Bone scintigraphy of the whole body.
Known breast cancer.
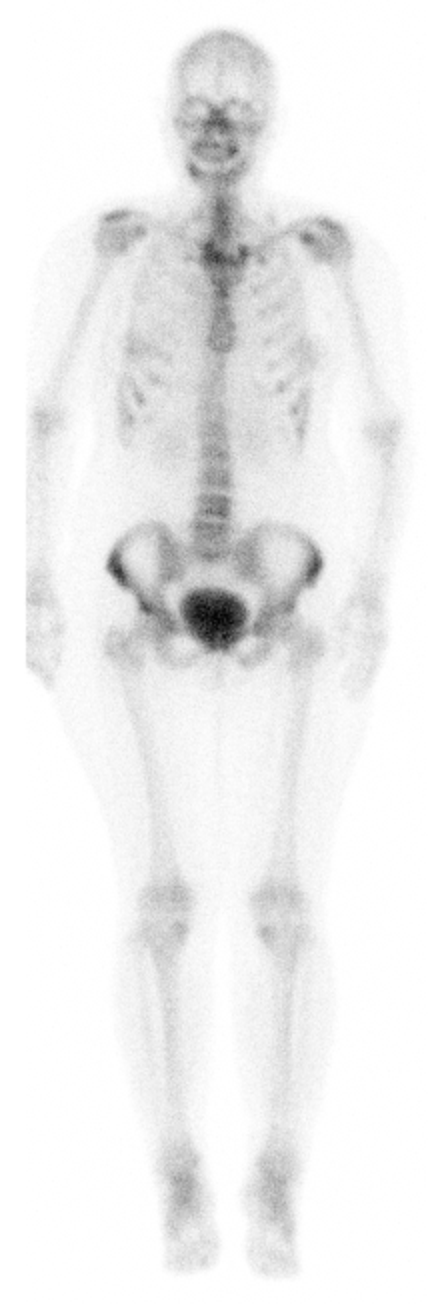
Anterior view.
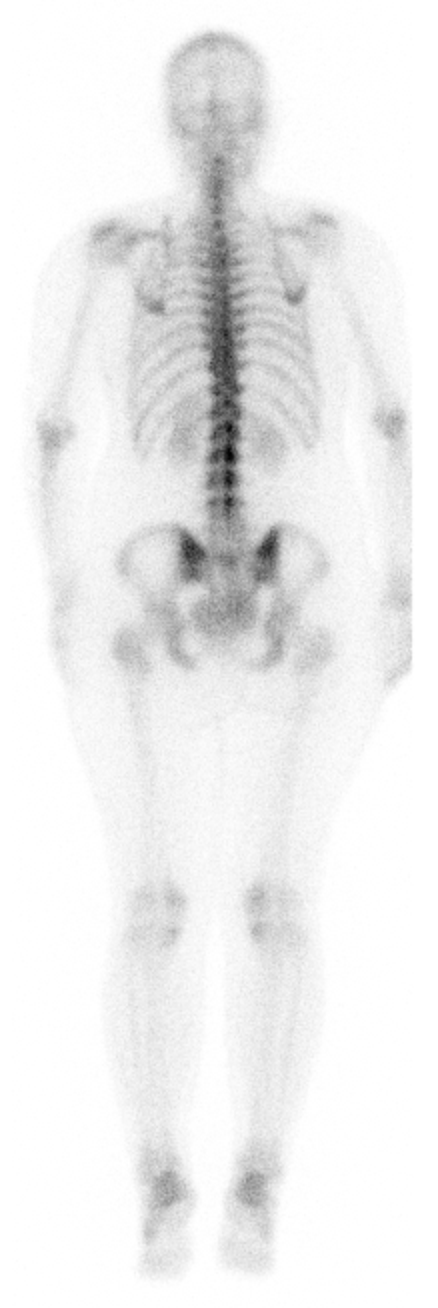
Posterior view.
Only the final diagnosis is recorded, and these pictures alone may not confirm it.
Conclusion: no bone metastases.